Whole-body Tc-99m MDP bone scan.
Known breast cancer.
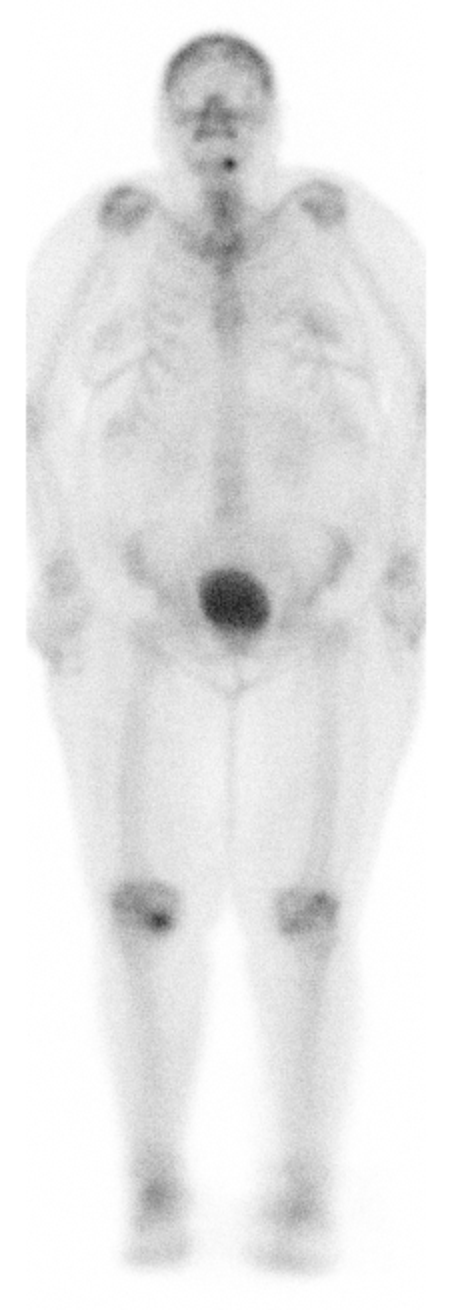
Anterior view.
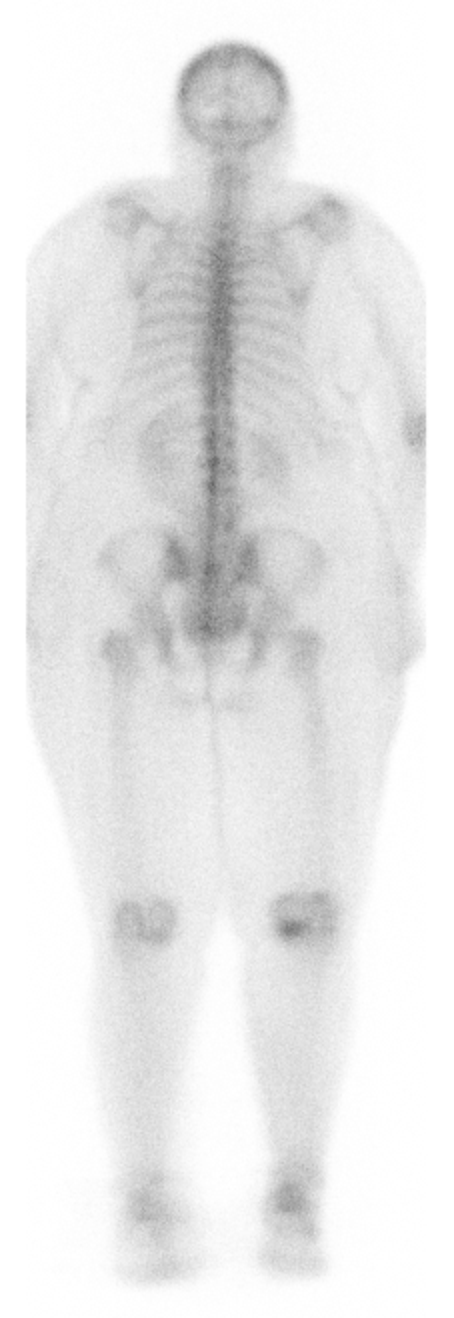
Posterior view.
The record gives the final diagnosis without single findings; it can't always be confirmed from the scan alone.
Impression: no bone metastases.